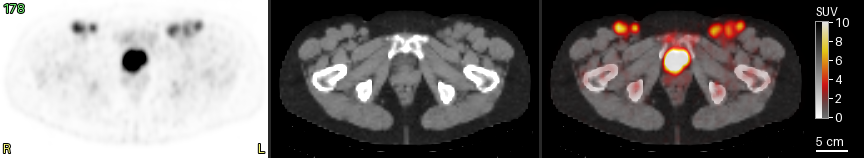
Axial 18F-FDG PET/CT slices; each shows PET in inverted grey, CT and fused PET/CT.
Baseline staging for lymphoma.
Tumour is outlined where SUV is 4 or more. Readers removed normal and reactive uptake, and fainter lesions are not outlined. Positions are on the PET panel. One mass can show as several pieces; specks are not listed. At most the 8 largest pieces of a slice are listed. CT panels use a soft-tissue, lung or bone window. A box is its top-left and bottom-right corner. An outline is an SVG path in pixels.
Slice 178, pelvis:
- In the groin or lower iliac region, on the right, box (73, 23), (85, 33), SUVmax 8.7
- In the groin or lower iliac region, on the right, box (90, 25), (95, 33), SUVmax 7.3
- In the groin or lower iliac region, on the left, box (168, 25), (180, 38), SUVmax 7.1
- In the groin or lower iliac region, on the left, box (183, 25), (190, 35), SUVmax 5.5
- In the groin or lower iliac region, on the left, box (193, 23), (203, 30), SUVmax 6.6
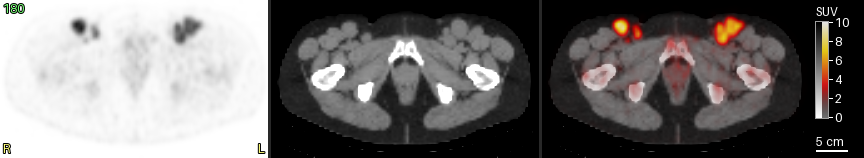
Slice 180, pelvis:
- In the groin or lower iliac region, on the right, box (73, 20), (85, 35), SUVmax 8.9
- In the groin or lower iliac region, on the right, box (93, 28), (98, 38), SUVmax 5.7
- In the groin or lower iliac region, on the left, outline M186 18L181 25L175 24L176 43H184L200 27V23Z, SUVmax 7.2
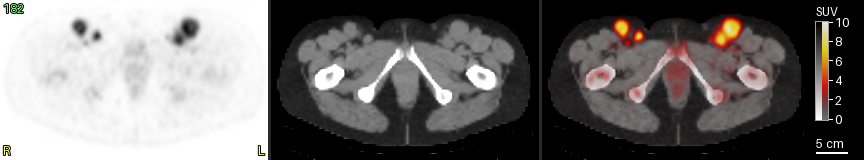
Slice 182, pelvis:
- In the groin or lower iliac region, on the right, box (73, 20), (88, 37), SUVmax 8.6
- In the groin or lower iliac region, on the right, box (93, 32), (100, 40), SUVmax 8.6
- In the groin or lower iliac region, on the left, outline M188 18L180 23V29L176 30L173 35V42L176 45H182L187 40L194 38L198 32V23Z, SUVmax 9.5
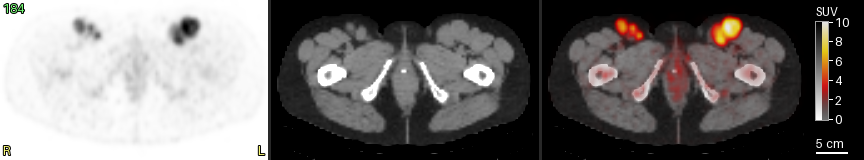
Slice 184, pelvis:
- In the groin or lower iliac region, on the right, box (75, 20), (85, 33), SUVmax 6.3
- In the groin or lower iliac region, on the right, box (88, 25), (93, 35), SUVmax 5.9
- In the groin or lower iliac region, on the right, box (95, 32), (100, 40), SUVmax 5.9
- In the groin or lower iliac region, on the left, outline M184 17L179 25L173 28V42L176 45H182L186 38H194L200 30V23L194 17Z, SUVmax 10.2
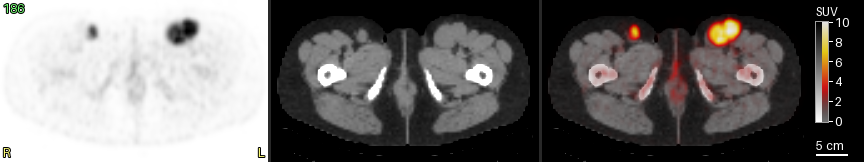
Slice 186, thighs:
- In the groin or lower iliac region, on the right, box (88, 25), (98, 37), SUVmax 7.2
- In the groin or lower iliac region, on the left, outline M183 20L168 28V40L174 45H182L198 34V23L195 20Z, SUVmax 10.4
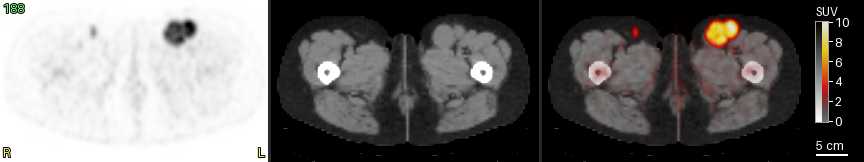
Slice 188, thighs: tumour in the groin or lower iliac region, on the left, outline M173 20L168 23L163 34L171 45H182L187 37L195 35L198 28L192 20L179 22Z, SUVmax 10.5.
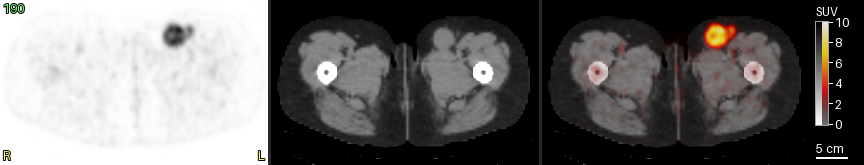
Slice 190, thighs: tumour in the groin or lower iliac region, on the left, outline M168 25L163 33V40L169 48L182 45L186 38L193 34L192 26L184 30L180 25Z, SUVmax 9.3.
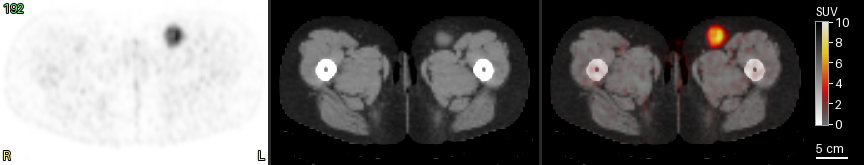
Slice 192, thighs: tumour in the groin or lower iliac region, on the left, box (165, 27), (183, 45), SUVmax 8.5.
These slices show tumour from the pelvis to the thighs, in the groin or lower iliac region, on both sides; the highest SUV on them is 10.5.
Tissue diagnosis: follicular lymphoma.